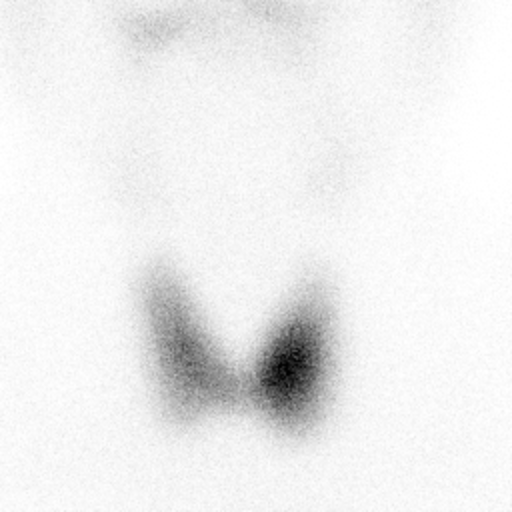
Anterior.
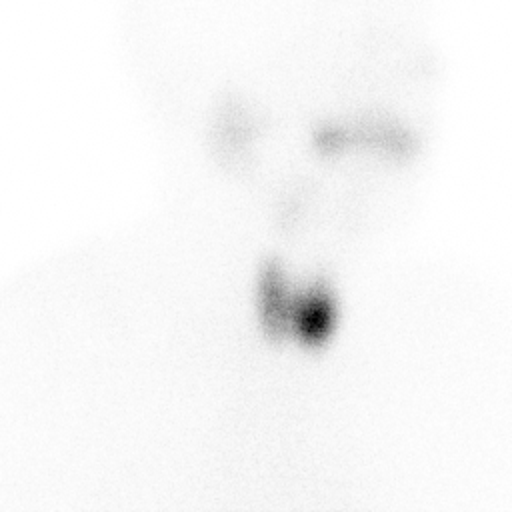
RAO.
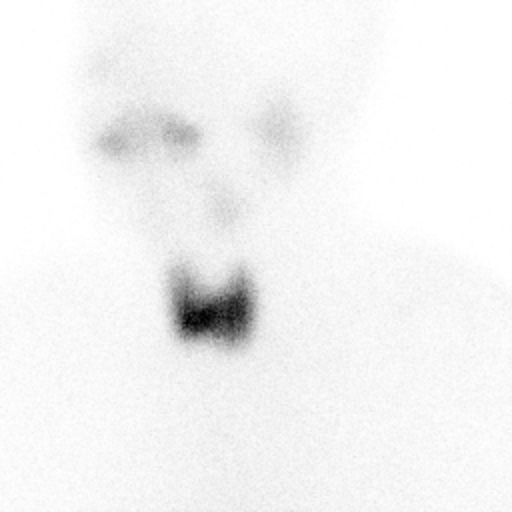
LAO.
Tc-99m pertechnetate thyroid scan.
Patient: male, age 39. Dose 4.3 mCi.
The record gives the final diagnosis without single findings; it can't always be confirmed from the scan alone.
Diagnosis: nodular goiter.